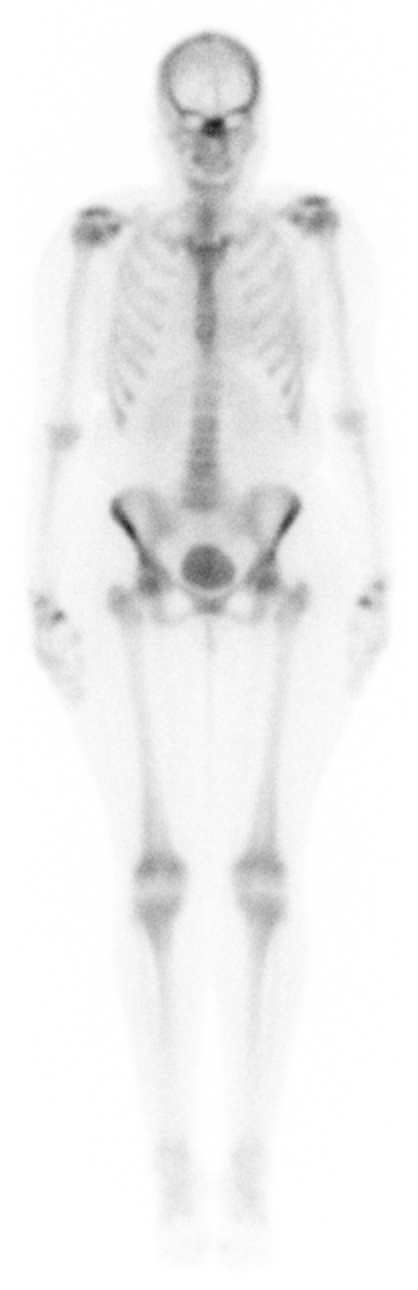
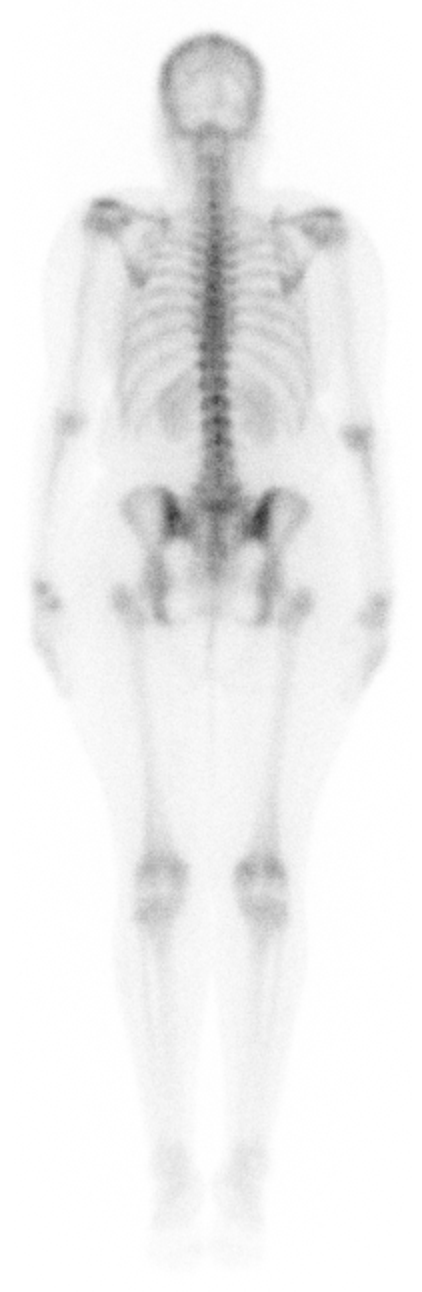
Whole-body bone scintigraphy with Tc-99m MDP.
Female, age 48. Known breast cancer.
Anterior and posterior views.
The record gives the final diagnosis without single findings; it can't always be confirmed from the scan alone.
Diagnosis: no bone metastases.